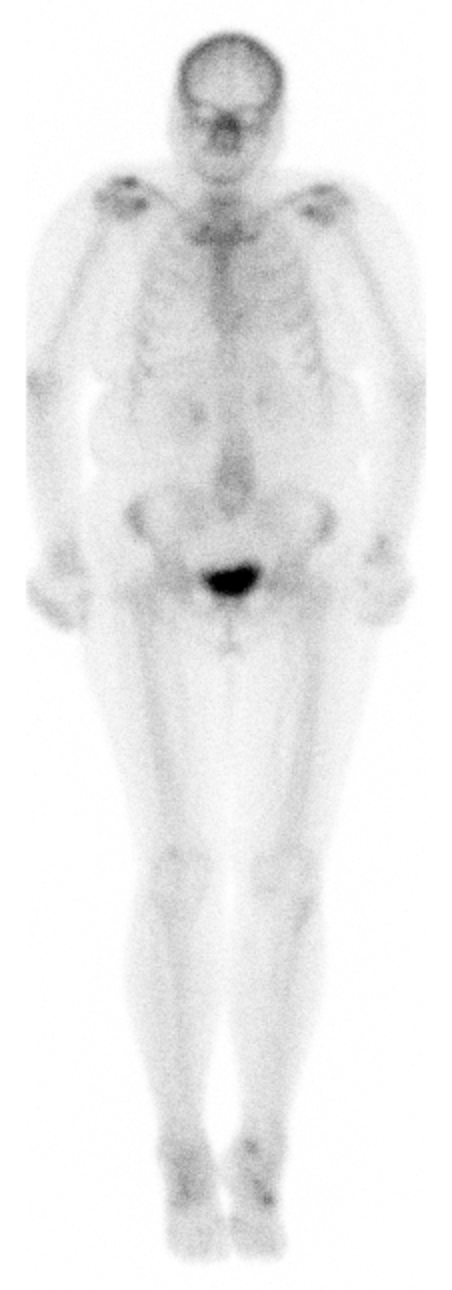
Anterior projection.
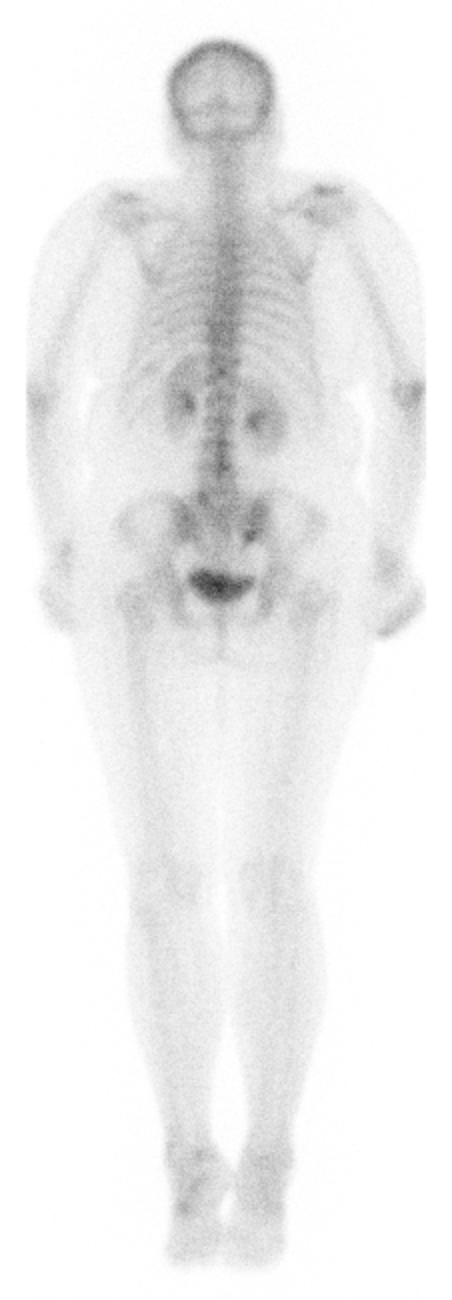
Posterior projection.
Bone scintigraphy of the whole body.
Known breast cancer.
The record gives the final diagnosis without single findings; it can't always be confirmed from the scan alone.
Nuclear physician's diagnosis: no bone metastases.